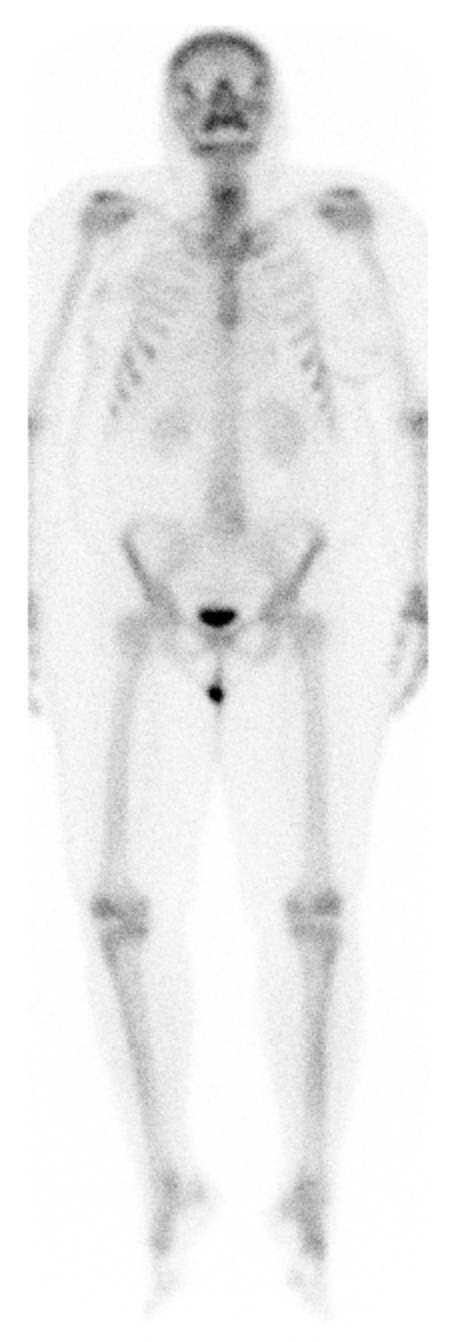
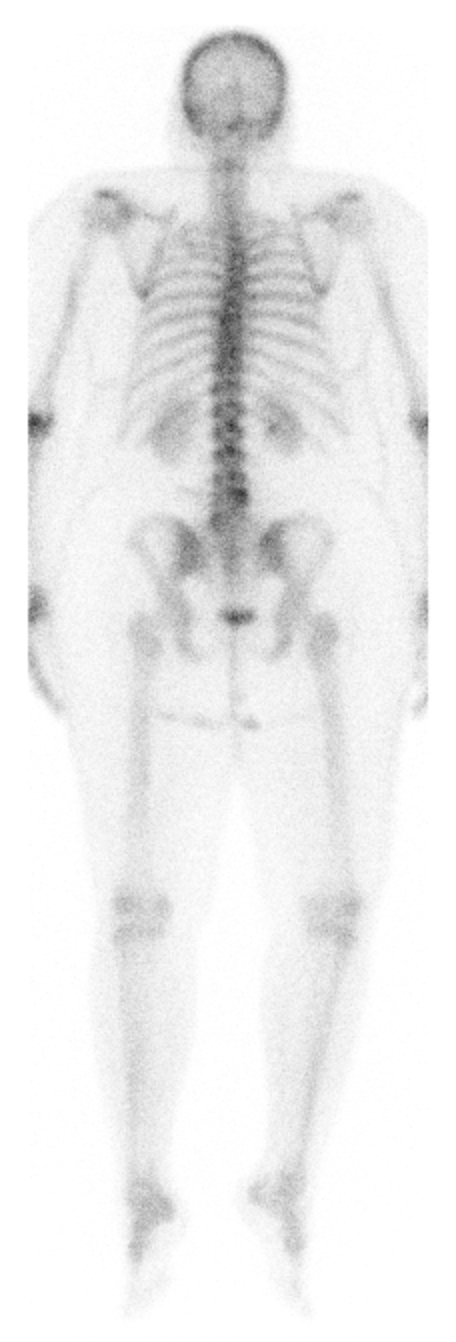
Planar whole-body bone scan, 99mTc-MDP.
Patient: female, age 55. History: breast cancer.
Anterior and posterior views.
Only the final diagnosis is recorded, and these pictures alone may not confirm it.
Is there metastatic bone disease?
No bone metastases.